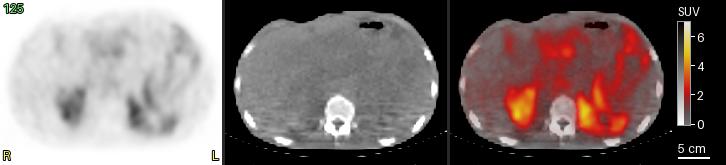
FDG PET/CT cross-sections from the top down: PET, CT and both together.
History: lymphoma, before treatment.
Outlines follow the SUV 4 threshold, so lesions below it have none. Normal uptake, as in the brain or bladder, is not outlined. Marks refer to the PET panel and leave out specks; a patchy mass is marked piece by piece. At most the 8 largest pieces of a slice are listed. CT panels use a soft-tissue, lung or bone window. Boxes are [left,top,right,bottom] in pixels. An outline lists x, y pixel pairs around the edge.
Slice 125, abdomen:
- On the right, outline [69, 102, 62, 106, 65, 111, 62, 113, 65, 120, 72, 117, 73, 113, 80, 112, 79, 107], SUVmax 4.9
- On the left, box [130,102,140,125], SUVmax 5.2
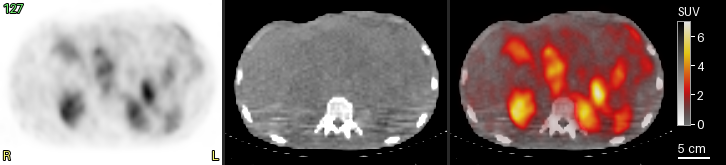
Slice 127, abdomen:
- On the right, outline [66, 97, 60, 111, 62, 119, 66, 123, 71, 123, 81, 108, 77, 106, 76, 97], SUVmax 5.8
- On the right, box [100,63,112,75], SUVmax 4.5
- On the left, box [130,102,140,123], SUVmax 5.5
- On the left, box [142,82,155,105], SUVmax 6.8
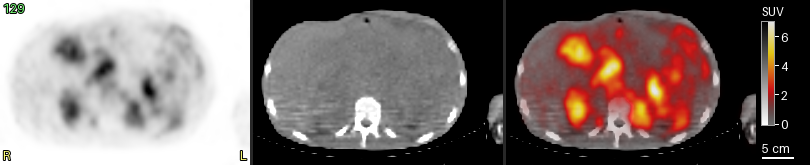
Slice 129, abdomen:
- On the right, outline [66, 40, 56, 51, 71, 63, 79, 63, 86, 57, 72, 40], SUVmax 6.1
- On the right, box [62,100,80,120], SUVmax 5.8
- On the right, outline [106, 56, 92, 74, 96, 80, 106, 78, 115, 69, 115, 63], SUVmax 6.7
- On the left, box [130,102,140,122], SUVmax 5.3
- On the left, box [142,77,158,103], SUVmax 7.5
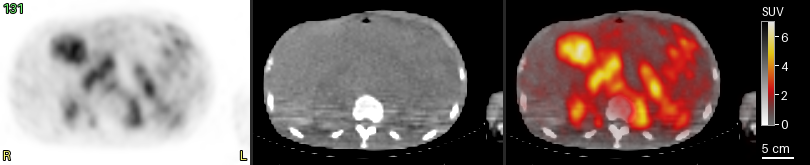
Slice 131, abdomen:
- On the right, outline [64, 40, 55, 46, 55, 52, 69, 63, 79, 65, 85, 59, 83, 41, 68, 40, 66, 42], SUVmax 6.6
- On the right, box [67,105,75,118], SUVmax 4.5
- On the right, outline [106, 57, 96, 70, 91, 70, 85, 78, 85, 87, 89, 90, 97, 80, 104, 80, 113, 69, 113, 59], SUVmax 5.6
- On the left, box [130,100,140,125], SUVmax 5.0
- On the left, box [137,68,142,73], SUVmax 4.2
- On the left, box [145,80,155,98], SUVmax 5.9
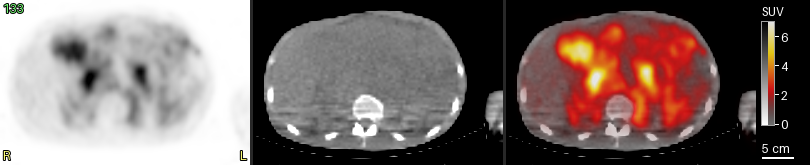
Slice 133, abdomen:
- On the right, outline [72, 40, 61, 42, 55, 52, 69, 63, 84, 65, 88, 56, 85, 43], SUVmax 6.3
- On the right, outline [88, 65, 80, 84, 86, 93, 91, 93, 100, 79, 100, 68], SUVmax 7.7
- On the left, box [132,65,148,90], SUVmax 7.0
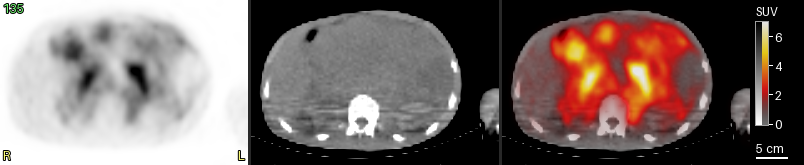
Slice 135, abdomen:
- On the right, box [63,40,83,63], SUVmax 5.8
- On the right, outline [83, 65, 83, 73, 78, 80, 78, 92, 81, 95, 85, 95, 93, 87, 100, 71, 97, 65, 86, 67], SUVmax 7.0
- On the right, box [100,27,108,40], SUVmax 4.5
- On the left, outline [129, 62, 128, 77, 138, 87, 140, 94, 137, 100, 147, 100, 150, 95, 150, 83, 145, 73, 145, 65, 142, 62], SUVmax 8.0
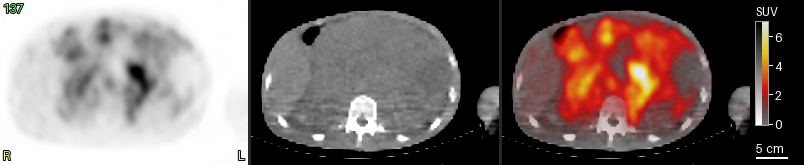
Slice 137, abdomen:
- On the right, box [68,50,80,60], SUVmax 4.6
- On the right, outline [89, 72, 78, 80, 78, 88, 74, 92, 78, 95, 83, 94, 85, 87, 90, 82], SUVmax 4.8
- Near the midline, box [100,22,110,43], SUVmax 5.2
- On the left, outline [129, 62, 128, 75, 138, 87, 138, 93, 133, 98, 133, 105, 140, 105, 153, 89, 155, 80, 148, 76, 145, 65, 139, 62], SUVmax 7.8
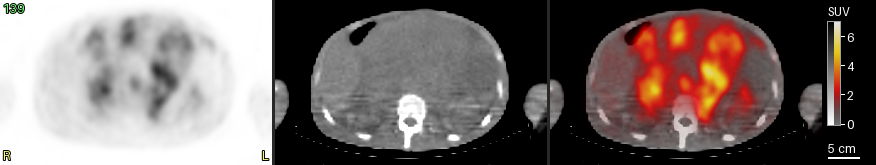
Slice 139, abdomen:
- On the right, box [97,82,110,95], SUVmax 5.3
- On the right, outline [128, 30, 122, 39, 126, 43, 131, 43, 135, 33], SUVmax 4.9
- On the left, outline [156, 62, 152, 66, 152, 74, 158, 83, 164, 83, 168, 90, 172, 90, 177, 85, 175, 76, 167, 68, 167, 65], SUVmax 6.0
- On the left, box [152,95,165,110], SUVmax 5.2
These slices show tumour at the level of the abdomen, on both sides; the highest SUV on them is 8.0.
Histology: Hodgkin lymphoma.